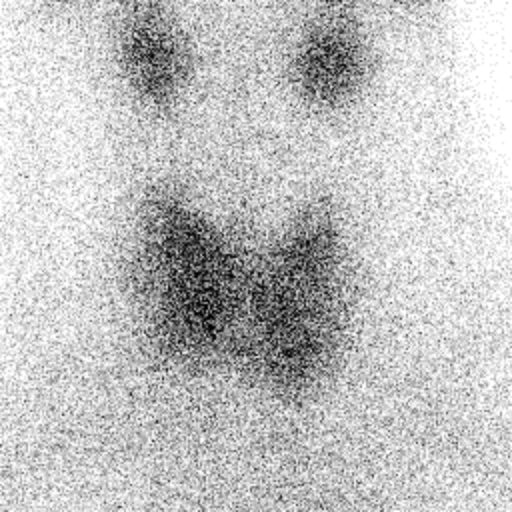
Tc-99m pertechnetate thyroid scan.
Anterior view.
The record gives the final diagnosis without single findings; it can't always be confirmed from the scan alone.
Reported diagnosis: multinodular goiter.